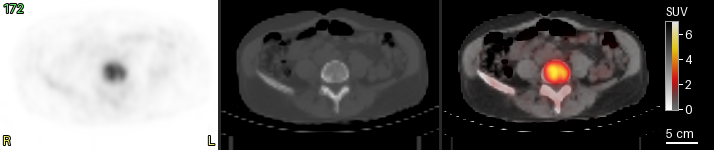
FDG PET/CT cross-sections from the top down: PET, CT and both together.
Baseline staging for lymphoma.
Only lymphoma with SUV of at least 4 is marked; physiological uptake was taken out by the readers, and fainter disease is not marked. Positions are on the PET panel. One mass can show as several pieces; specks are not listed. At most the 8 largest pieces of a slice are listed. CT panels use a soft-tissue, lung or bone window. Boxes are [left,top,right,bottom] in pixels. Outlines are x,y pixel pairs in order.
Slice 172, abdomen: tumour in bone, near the midline, box [106,65,123,78], SUVmax 5.2.
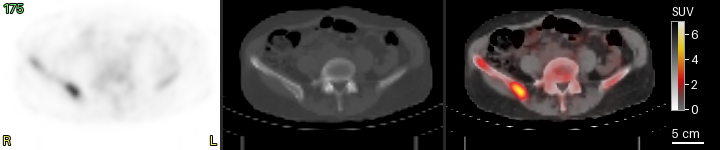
Slice 175, pelvis: tumour in bone, on the right, box [67,85,78,95], SUVmax 5.3.
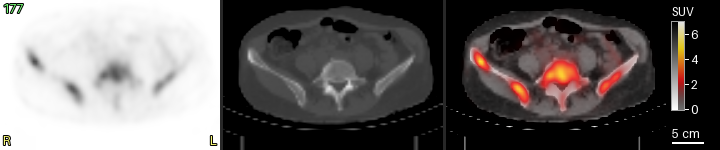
Slice 177, pelvis: tumour in bone, on the right, box [32,58,38,65], SUVmax 4.9; in bone, on the right, box [70,85,77,93], SUVmax 4.6; in bone, near the midline, box [110,68,120,80], SUVmax 4.6.
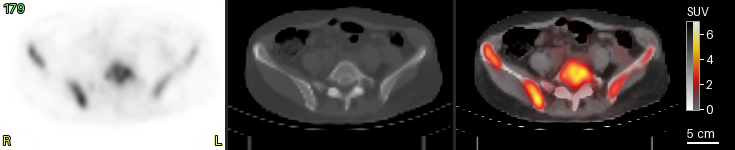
Slice 179, pelvis: tumour in bone, on the right, box [75,88,85,105], SUVmax 5.5; in bone, near the midline, box [112,65,132,83], SUVmax 5.4.
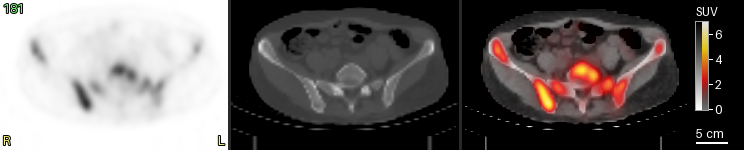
Slice 181, pelvis: tumour in bone, on the right, outline [78,85,78,95,83,108,90,108,88,96], SUVmax 5.8; in bone, near the midline, box [113,65,125,75], SUVmax 5.0; in bone, on the left, box [128,73,133,78], SUVmax 4.5.
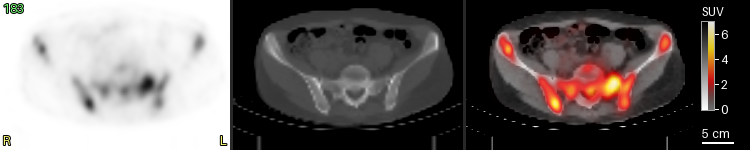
Slice 183, pelvis: tumour in bone, on the right, box [85,98,93,108], SUVmax 5.9; in bone, near the midline, box [123,90,127,93], SUVmax 4.1; in bone, on the left, box [137,75,155,93], SUVmax 6.6.
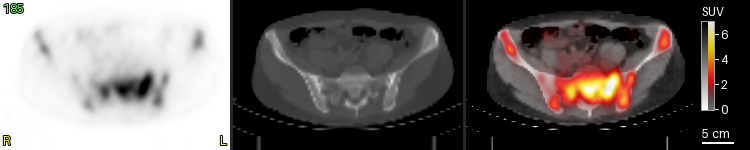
Slice 185, pelvis: tumour on the right, box [100,85,110,98], SUVmax 5.4; in bone, mainly on the left, crossing the midline, outline [149,73,139,80,133,78,131,80,116,80,112,84,112,89,121,98,129,98,131,95,133,98,142,100,153,87,153,77], SUVmax 8.6.
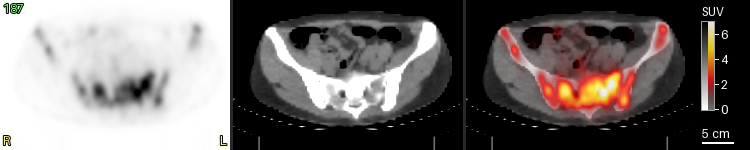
Slice 187, pelvis: tumour in bone, on the right, box [95,85,105,100], SUVmax 6.1; on the left, outline [148,73,140,78,138,83,131,80,128,83,123,83,115,96,115,102,124,103,127,100,135,100,139,103,146,93,153,89,153,74], SUVmax 7.6.
These slices show tumour from the abdomen to the pelvis, mostly in bone, on both sides; the highest SUV on them is 8.6.
Histology: DLBCL (diffuse large B-cell lymphoma).